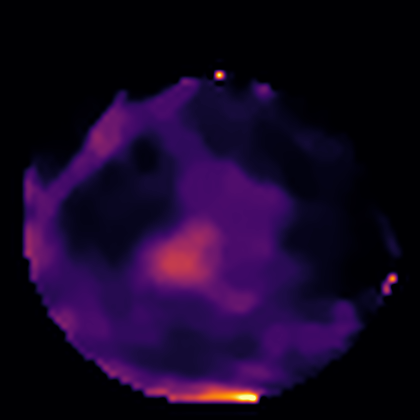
Tc-99m MIBI myocardial perfusion SPECT at rest, CZT camera.
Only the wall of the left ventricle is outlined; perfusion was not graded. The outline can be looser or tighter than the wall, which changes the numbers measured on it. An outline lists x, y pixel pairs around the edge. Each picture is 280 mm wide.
The front of the chest is at the top and the patient's left on the right.
Transaxial slice 1 of 7, from the top down, 12 mm apart.
Wall outline [189, 228, 200, 228, 209, 237, 209, 271, 194, 281, 165, 281, 152, 269, 150, 261, 158, 247, 176, 240].
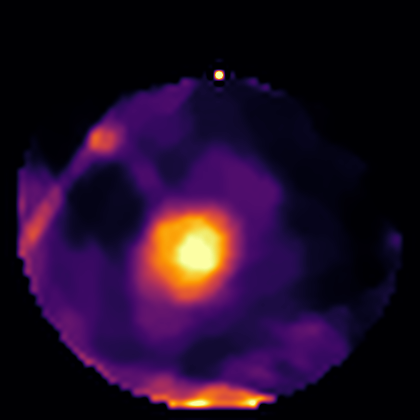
Slice 2.
Wall outline [171, 204, 218, 204, 239, 225, 239, 260, 219, 293, 200, 305, 171, 305, 164, 299, 153, 299, 132, 283, 132, 261, 152, 222].
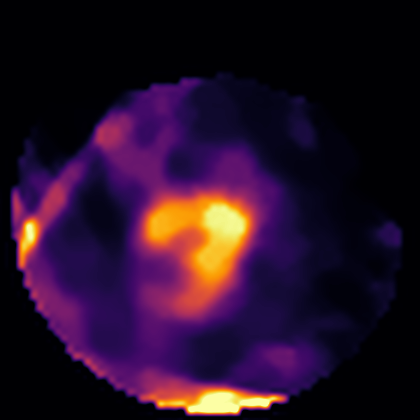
Slice 3.
Wall outline [195, 186, 242, 186, 257, 201, 263, 218, 251, 248, 239, 261, 237, 281, 200, 317, 165, 317, 150, 302, 150, 292, 173, 285, 174, 268, 185, 261, 192, 244, 183, 239, 170, 251, 153, 257, 134, 235, 144, 207, 156, 194, 188, 192].
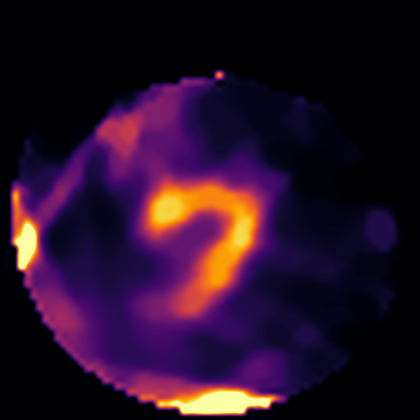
Slice 4.
Wall outline [171, 180, 224, 180, 231, 186, 254, 186, 263, 195, 263, 230, 257, 237, 257, 248, 239, 267, 237, 281, 215, 303, 206, 306, 199, 317, 164, 316, 162, 298, 184, 281, 194, 258, 209, 249, 210, 237, 216, 230, 214, 222, 201, 215, 170, 239, 147, 239, 138, 230, 138, 219, 151, 188].
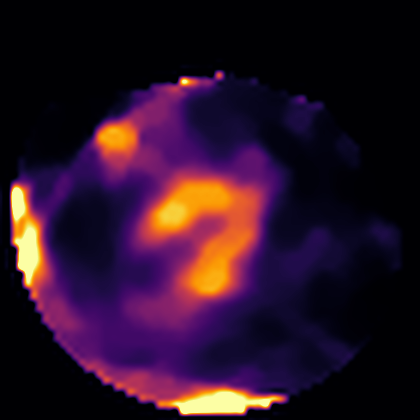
Slice 5.
Wall outline [195, 168, 207, 174, 230, 174, 249, 186, 262, 188, 263, 212, 257, 219, 257, 242, 239, 267, 239, 278, 227, 291, 207, 299, 188, 317, 159, 317, 150, 304, 166, 293, 186, 250, 181, 245, 136, 245, 132, 231, 146, 204, 168, 182].
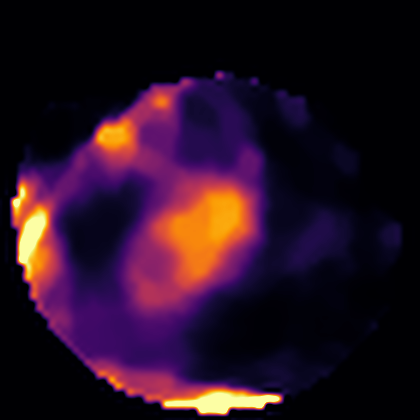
Slice 6.
Wall outline [189, 174, 224, 174, 251, 188, 257, 195, 257, 236, 235, 258, 231, 269, 218, 281, 206, 282, 201, 292, 189, 293, 164, 311, 141, 311, 132, 302, 132, 244, 143, 237, 144, 225, 166, 203, 175, 182].
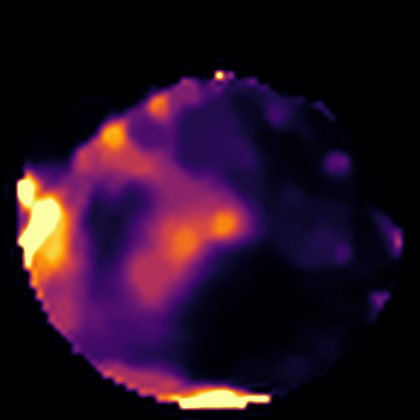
Slice 7.
Wall outline [177, 198, 230, 198, 245, 213, 245, 230, 236, 239, 216, 241, 164, 293, 148, 293, 144, 289, 144, 255, 156, 236, 162, 213].
Outlined in 3D, the left ventricular wall measures 333 mL.